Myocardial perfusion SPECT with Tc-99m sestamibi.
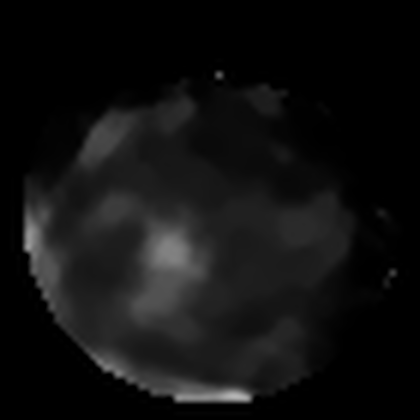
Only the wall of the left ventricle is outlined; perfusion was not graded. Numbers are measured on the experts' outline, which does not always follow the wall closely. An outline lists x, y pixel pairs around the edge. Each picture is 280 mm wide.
The front of the chest is at the top and the patient's left on the right.
Transaxial slice 1 of 6, from the top down, 12 mm apart.
Wall outline [154, 228, 183, 229, 197, 271, 175, 288, 164, 305, 142, 305, 138, 298, 150, 289, 150, 267, 144, 260, 144, 249].
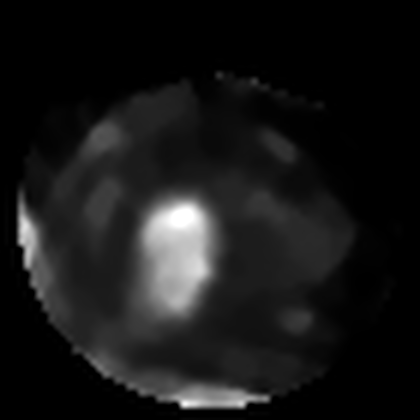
Slice 2.
Wall outline [171, 192, 188, 192, 207, 204, 219, 235, 215, 243, 219, 256, 215, 261, 215, 278, 191, 315, 153, 317, 138, 302, 138, 225, 146, 210].
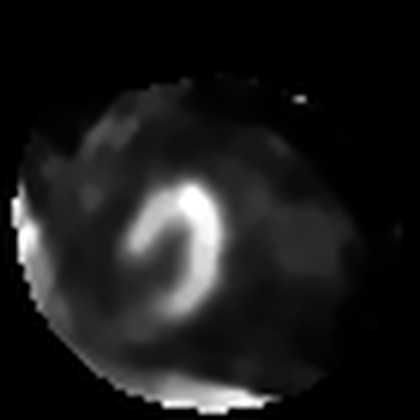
Slice 3.
Wall outline [183, 174, 200, 174, 219, 192, 233, 219, 233, 236, 221, 261, 221, 284, 213, 299, 194, 317, 182, 323, 165, 323, 151, 315, 150, 303, 157, 290, 172, 281, 180, 266, 179, 242, 171, 239, 152, 257, 129, 257, 120, 248, 120, 237, 140, 198, 159, 180, 176, 180].
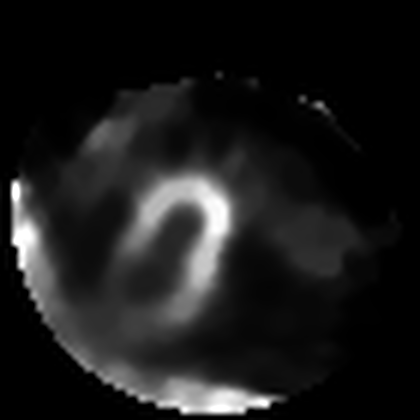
Slice 4.
Wall outline [183, 168, 200, 168, 215, 176, 237, 198, 239, 212, 233, 219, 233, 236, 221, 255, 215, 290, 201, 311, 188, 323, 160, 323, 156, 309, 174, 290, 180, 278, 180, 255, 192, 242, 198, 225, 189, 210, 177, 209, 134, 257, 126, 255, 120, 243, 132, 224, 134, 198, 159, 174, 176, 174].
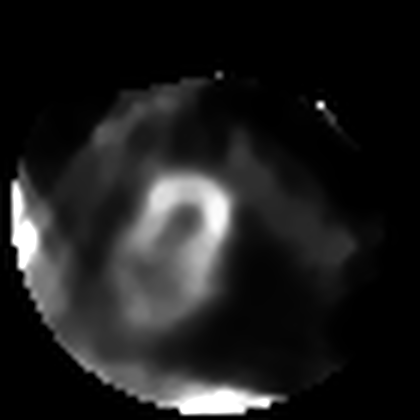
Slice 5.
Wall outline [159, 168, 194, 168, 227, 182, 233, 189, 233, 236, 221, 255, 215, 290, 203, 303, 164, 329, 135, 329, 120, 314, 120, 279, 114, 267, 120, 260, 126, 225, 144, 194, 144, 183].
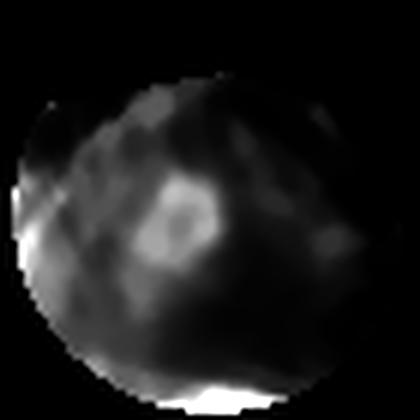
Slice 6.
Wall outline [165, 168, 200, 174, 219, 192, 221, 236, 214, 249, 204, 253, 185, 273, 168, 277, 148, 315, 136, 317, 120, 284, 120, 231, 136, 215, 150, 183].
Volume of the experts' 3D outline of the wall: 294 mL.